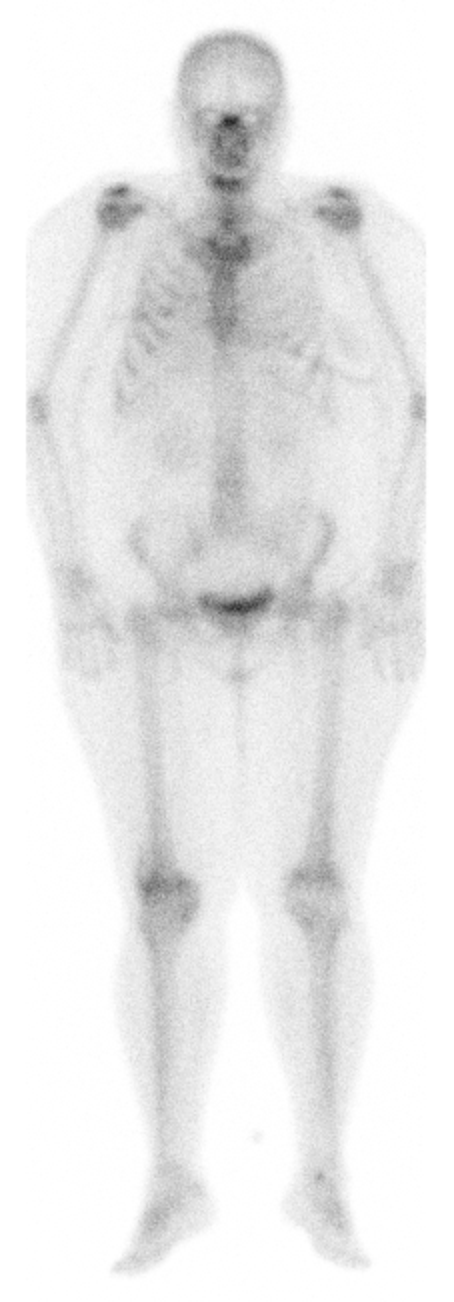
Anterior.
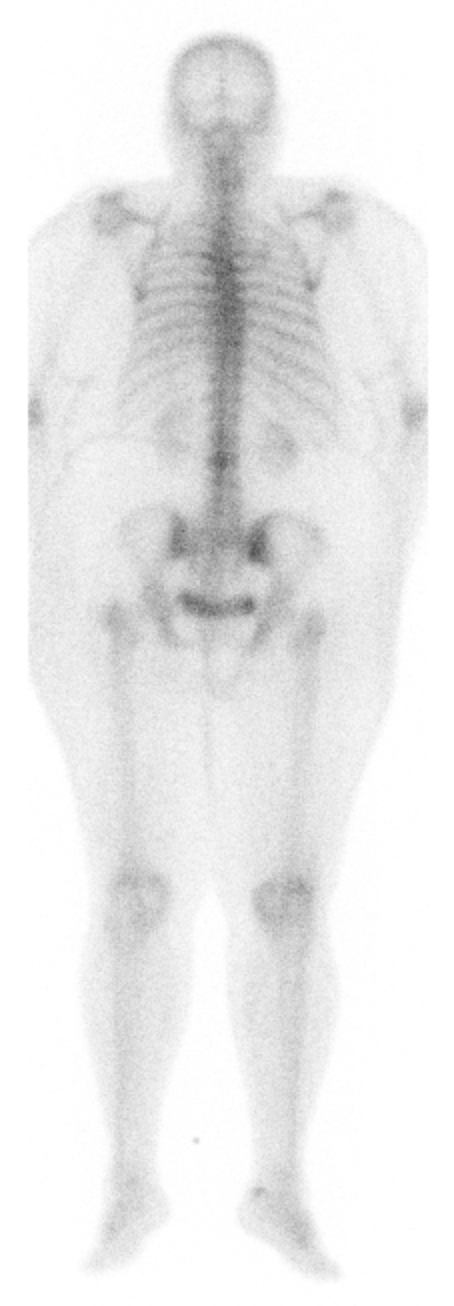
Posterior.
Bone scintigraphy of the whole body.
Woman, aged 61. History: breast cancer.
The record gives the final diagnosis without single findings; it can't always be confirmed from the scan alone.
Final read: no bone metastases.